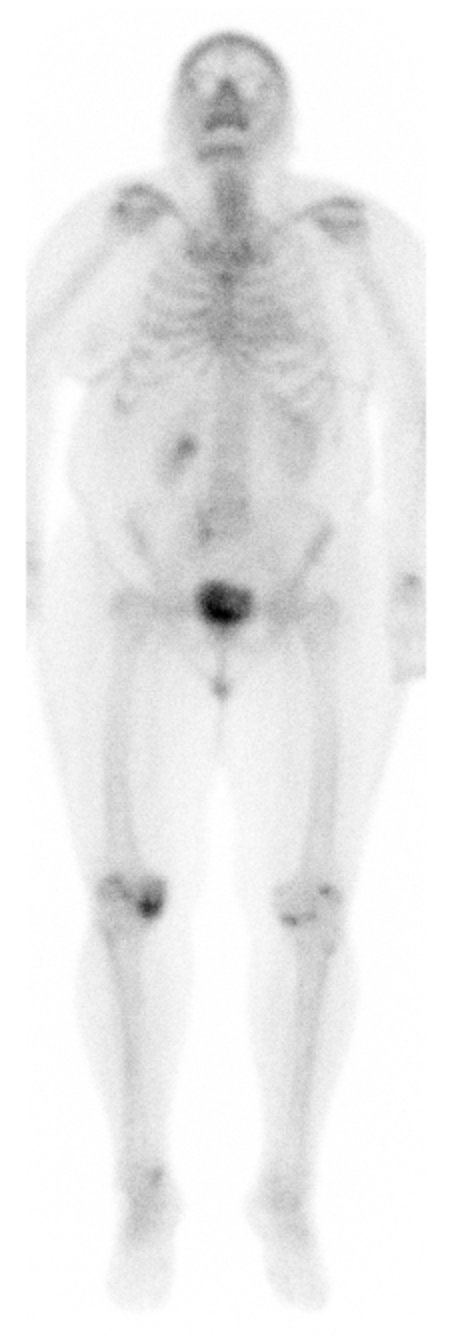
Anterior view.
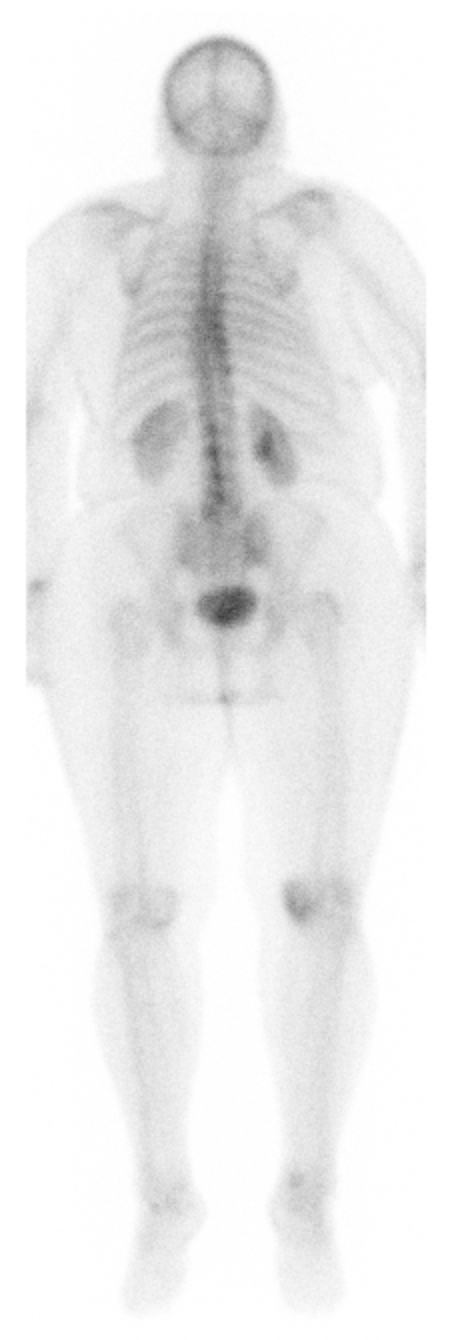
Posterior view.
Whole-body bone scintigraphy with Tc-99m MDP.
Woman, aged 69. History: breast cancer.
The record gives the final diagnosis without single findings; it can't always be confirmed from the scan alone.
Conclusion: no bone metastases.